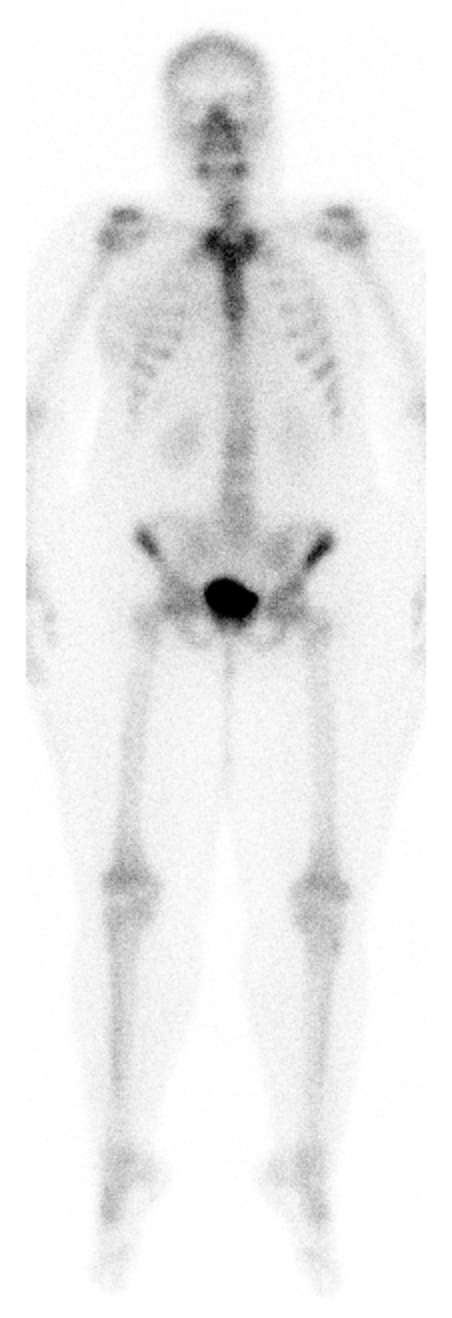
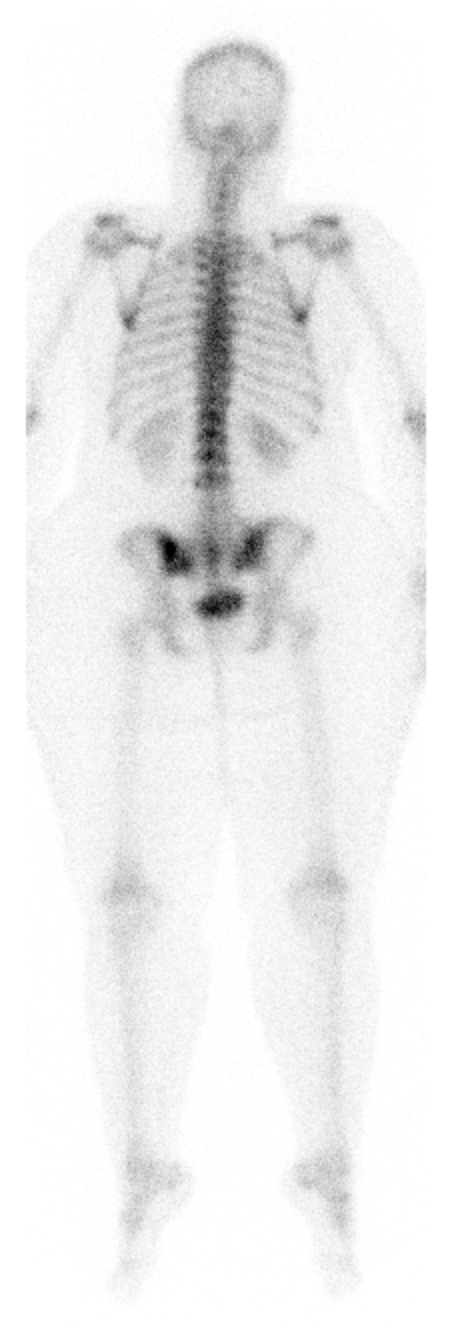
Whole-body bone scintigraphy with Tc-99m MDP.
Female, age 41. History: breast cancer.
Anterior and posterior views.
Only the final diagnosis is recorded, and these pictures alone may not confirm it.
Diagnosis: no bone metastases.